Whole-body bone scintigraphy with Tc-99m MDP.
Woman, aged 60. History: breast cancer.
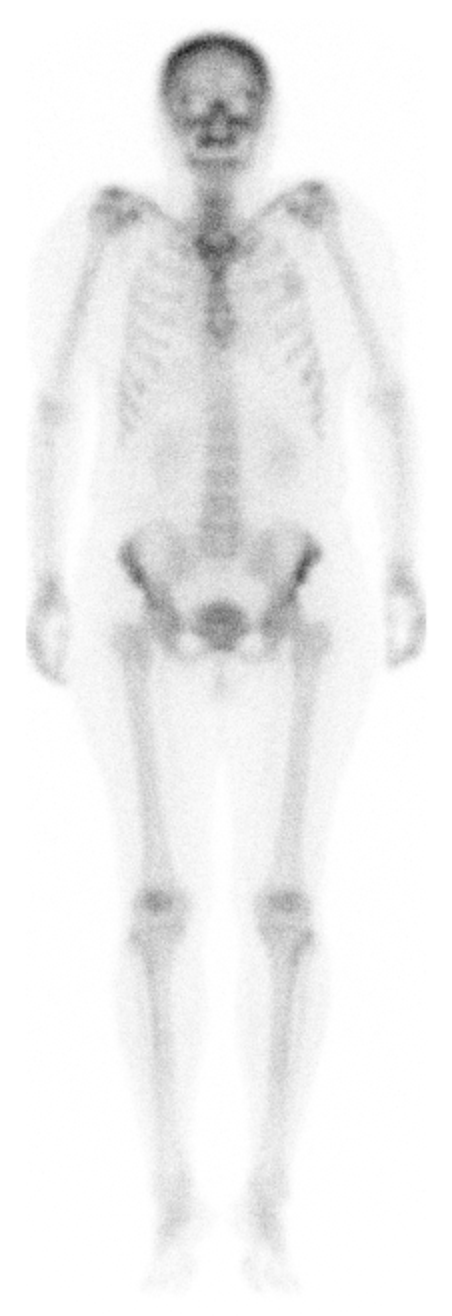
Anterior view.
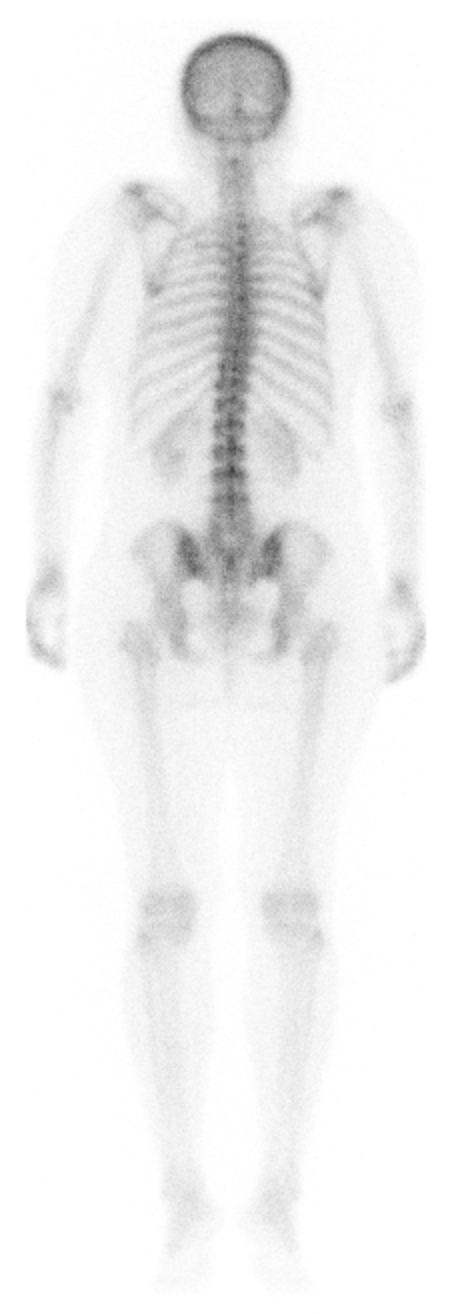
Posterior view.
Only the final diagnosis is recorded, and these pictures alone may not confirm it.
Final read: no bone metastases.